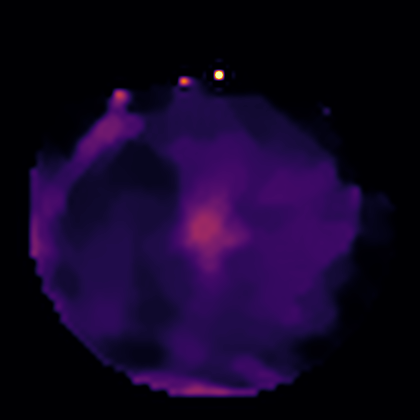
Tc-99m MIBI myocardial perfusion SPECT at rest, CZT camera.
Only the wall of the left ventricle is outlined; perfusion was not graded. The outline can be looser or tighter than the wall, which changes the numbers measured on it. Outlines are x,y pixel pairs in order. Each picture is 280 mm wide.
The front of the chest is at the top and the patient's left on the right.
Transaxial slice 1 of 8, from the top down, 12 mm apart.
Wall outline [201,210,212,210,221,219,221,236,212,245,201,245,192,236,192,219].
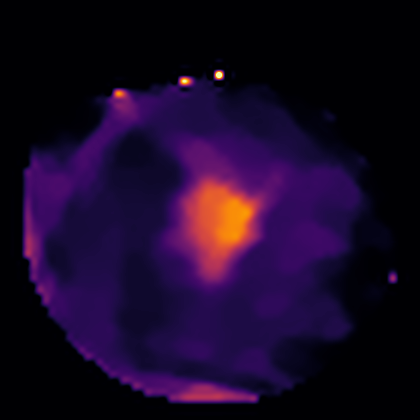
Slice 2.
Wall outline [202,174,218,174,230,180,249,193,257,207,257,236,245,249,236,252,218,275,200,274,198,255,174,235,174,207].
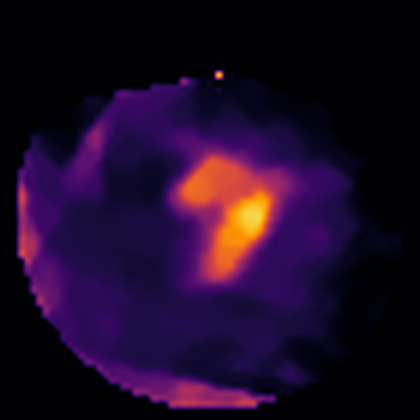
Slice 3.
Wall outline [207,150,224,150,248,162,269,176,281,195,281,206,263,242,230,281,207,281,200,275,198,261,204,254,204,220,170,202,176,186].
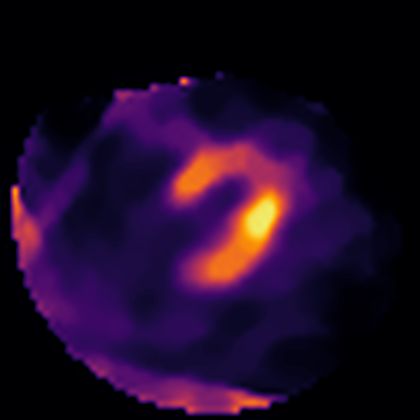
Slice 4.
Wall outline [201,144,248,144,260,150,285,168,287,188,293,195,293,206,275,231,273,245,239,279,224,287,201,287,188,275,186,267,220,239,228,219,246,200,252,183,242,173,231,173,194,203,171,203,164,196,188,156].
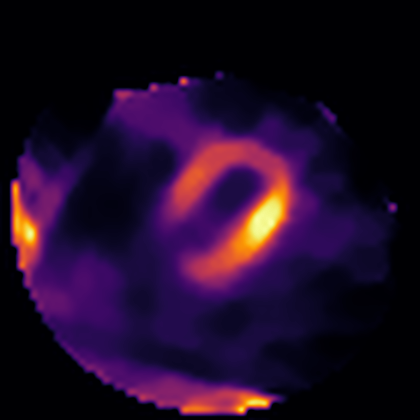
Slice 5.
Wall outline [219,138,248,138,281,158,293,177,299,200,279,239,233,279,213,287,206,281,192,279,186,272,186,262,209,250,238,221,242,210,264,188,264,177,244,163,225,167,213,185,182,215,168,213,162,206,162,195,178,179,194,150].
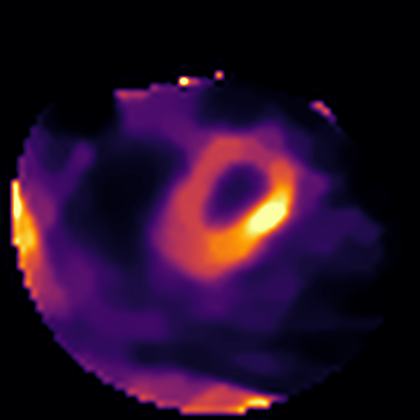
Slice 6.
Wall outline [219,138,260,138,297,163,299,200,293,207,291,221,272,234,251,261,212,281,201,281,174,267,162,254,162,213,176,186,192,170,194,156]; cavity [237,162,257,164,263,171,263,188,230,221,213,221,204,212,210,189,218,174].
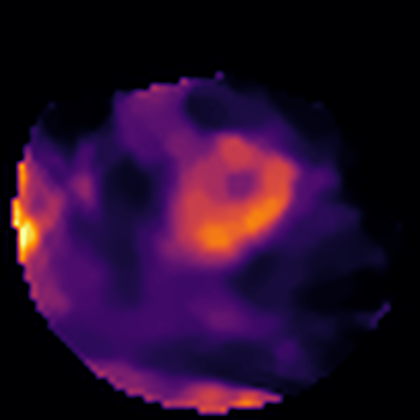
Slice 7.
Wall outline [226,138,242,138,261,150,284,156,297,168,299,176,293,183,293,200,287,212,263,237,224,263,195,263,174,253,174,207,193,170,203,165,205,152,219,149].
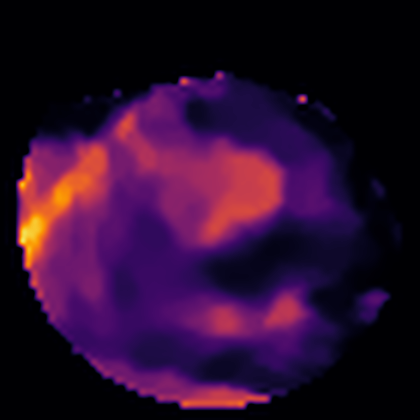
Slice 8.
Wall outline [237,150,254,150,279,168,281,206,272,215,248,227,237,227,212,245,202,245,198,241,198,207,204,200,204,183,211,170,225,167].
Outlined in 3D, the left ventricular wall measures 343 mL.